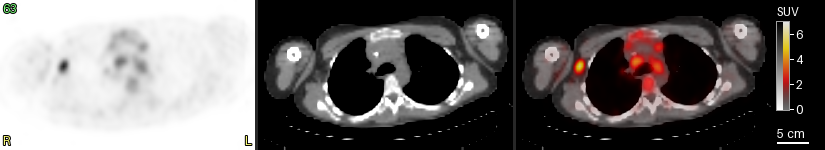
PET/CT with FDG, axial slices, top to bottom.
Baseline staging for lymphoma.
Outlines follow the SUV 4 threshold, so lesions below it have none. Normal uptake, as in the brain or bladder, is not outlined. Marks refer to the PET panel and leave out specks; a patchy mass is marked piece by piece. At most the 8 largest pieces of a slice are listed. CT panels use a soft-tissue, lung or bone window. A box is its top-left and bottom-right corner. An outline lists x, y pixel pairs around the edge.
Slice 63, chest: tumour in the axilla, on the right, box (60, 63), (68, 70), SUVmax 6.1.
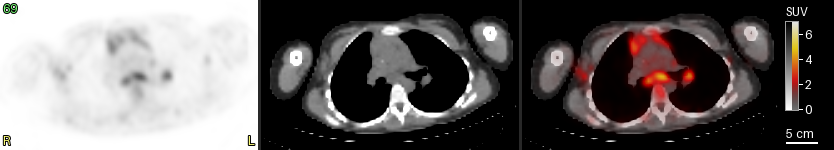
Slice 69, chest: tumour in the mediastinum, near the midline, box (135, 75), (143, 80), SUVmax 4.7.
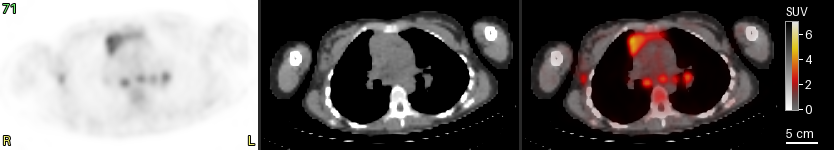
Slice 71, chest: tumour on the right, box (108, 38), (113, 50), SUVmax 4.6.
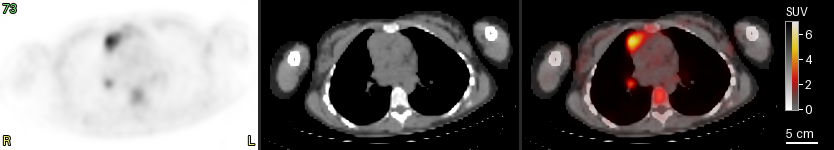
Slice 73, chest: tumour on the right, outline [111, 35, 105, 41, 109, 49, 118, 42, 118, 38], SUVmax 6.0.
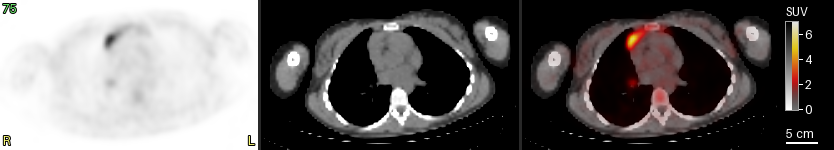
Slice 75, chest: tumour on the right, box (105, 35), (115, 45), SUVmax 5.7.
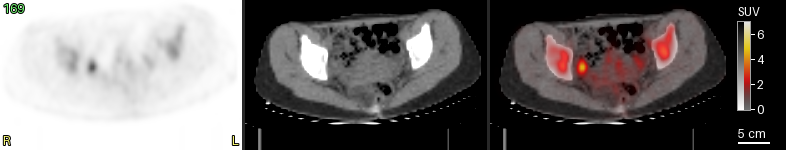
Slice 169, pelvis: tumour on the right, box (90, 65), (95, 70), SUVmax 4.5.
On these slices: tumour from the chest to the pelvis, mostly in the mediastinum and the axilla, SUVmax 6.1.
Tissue diagnosis: Hodgkin lymphoma.